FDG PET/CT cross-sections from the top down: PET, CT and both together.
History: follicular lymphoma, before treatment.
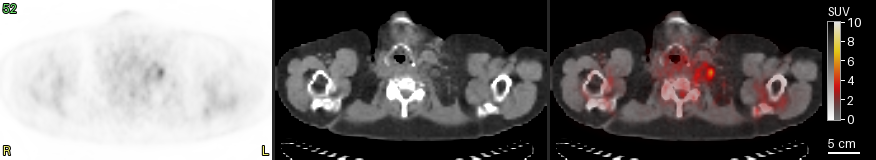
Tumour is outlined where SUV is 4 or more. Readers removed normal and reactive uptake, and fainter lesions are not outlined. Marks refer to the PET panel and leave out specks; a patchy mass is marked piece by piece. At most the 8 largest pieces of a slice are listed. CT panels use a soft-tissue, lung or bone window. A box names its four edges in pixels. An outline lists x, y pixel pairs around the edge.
Slice 52, neck: tumour on the left, box left=158, top=69, right=163, bottom=76, SUVmax 5.9.
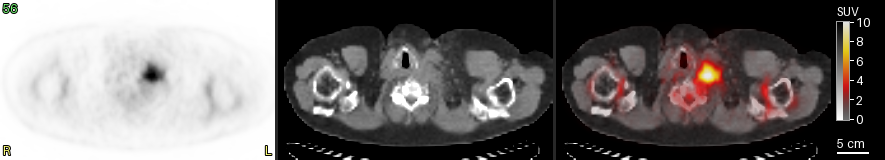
Slice 56, lower neck and thoracic inlet: tumour on the left, outline [149, 63, 140, 81, 146, 84, 157, 84, 163, 81, 166, 72, 154, 63], SUVmax 10.5.
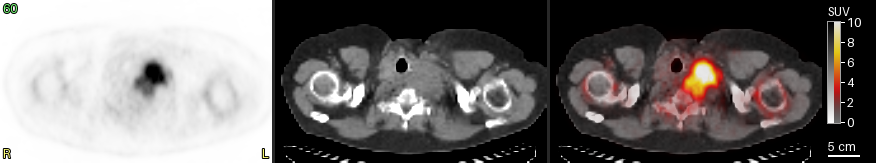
Slice 60, lower neck and thoracic inlet: tumour on the left, outline [154, 59, 142, 67, 142, 73, 135, 79, 135, 89, 142, 93, 143, 97, 152, 97, 155, 94, 155, 88, 161, 84, 164, 87, 168, 86, 168, 72], SUVmax 12.1.
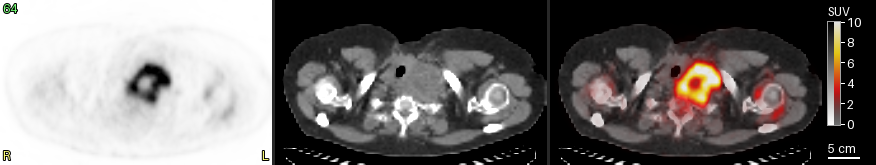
Slice 64, lower neck and thoracic inlet: tumour mainly on the left, crossing the midline, outline [146, 64, 156, 64, 170, 74, 170, 86, 160, 90, 160, 96, 154, 104, 146, 104, 142, 98, 134, 98, 128, 96, 126, 90, 128, 82, 138, 72, 138, 70], SUVmax 12.3.
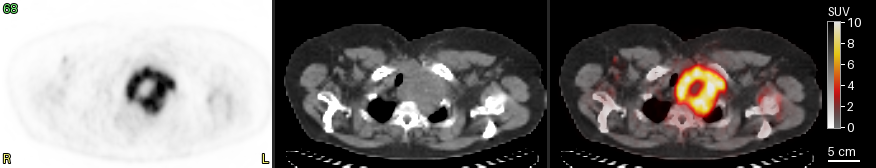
Slice 68, lower neck and thoracic inlet: tumour mainly on the left, crossing the midline, outline [144, 66, 152, 66, 154, 70, 164, 72, 174, 80, 174, 90, 168, 92, 162, 108, 156, 114, 146, 114, 136, 102, 128, 102, 126, 94, 130, 78], SUVmax 12.0.
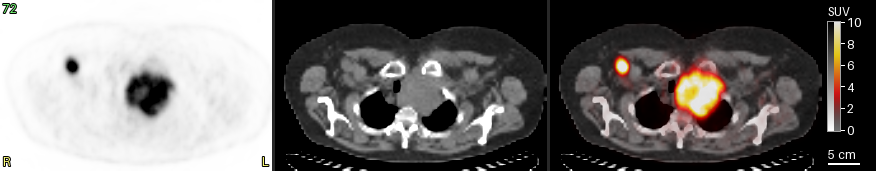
Slice 72, lower neck and thoracic inlet:
- On the right, box left=66, top=56, right=79, bottom=74, SUVmax 15.7
- Mainly on the left, crossing the midline, outline [146, 69, 130, 77, 130, 82, 125, 90, 125, 99, 130, 107, 138, 110, 145, 117, 157, 117, 168, 104, 170, 94, 175, 88, 168, 77, 154, 74], SUVmax 13.6
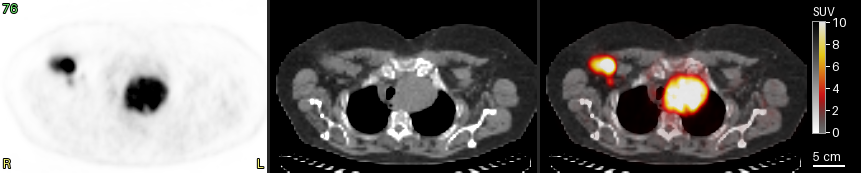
Slice 76, chest:
- In the axilla, on the right, outline [59, 56, 51, 59, 51, 68, 57, 74, 71, 76, 76, 71, 76, 61, 71, 56], SUVmax 14.4
- In the mediastinum, mainly on the left, crossing the midline, outline [136, 76, 130, 79, 125, 87, 125, 109, 137, 114, 157, 112, 168, 98, 168, 87, 157, 76], SUVmax 13.6
These slices show tumour from the neck to the chest, partly in the mediastinum, on both sides; the highest SUV on them is 15.7.